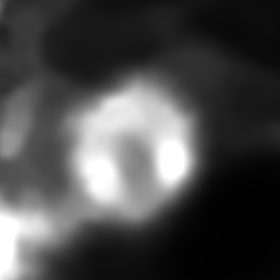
Myocardial perfusion SPECT with Tc-99m sestamibi at rest.
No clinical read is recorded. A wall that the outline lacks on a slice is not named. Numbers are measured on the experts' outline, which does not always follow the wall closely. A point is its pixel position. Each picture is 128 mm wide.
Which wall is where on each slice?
Apical short-axis slice.
Anterior wall at (x: 129, y: 105), lateral wall at (x: 173, y: 150), inferior wall at (x: 128, y: 198) and septum at (x: 89, y: 150).
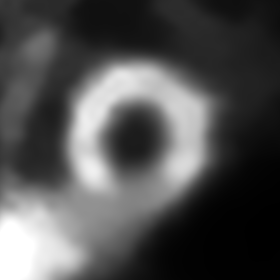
Mid-ventricular short-axis slice.
Anterior wall at (x: 137, y: 80), lateral wall at (x: 189, y: 148), inferior wall at (x: 137, y: 204) and septum at (x: 83, y: 147).
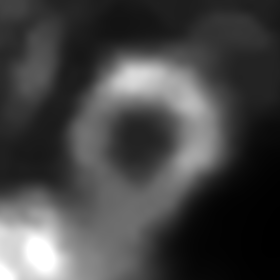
Basal short-axis slice.
Anterior wall at (x: 148, y: 78), lateral wall at (x: 201, y: 142), inferior wall at (x: 148, y: 205) and septum at (x: 89, y: 141).
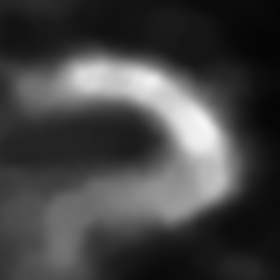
Vertical long axis.
Anterior wall at (x: 130, y: 80), apex at (x: 206, y: 151) and inferior wall at (x: 130, y: 201).
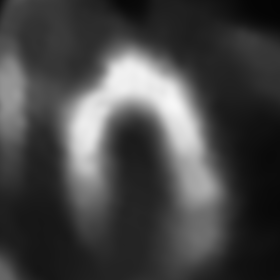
Horizontal long axis.
Apex at (x: 135, y: 75), lateral wall at (x: 190, y: 150) and septum at (x: 83, y: 150).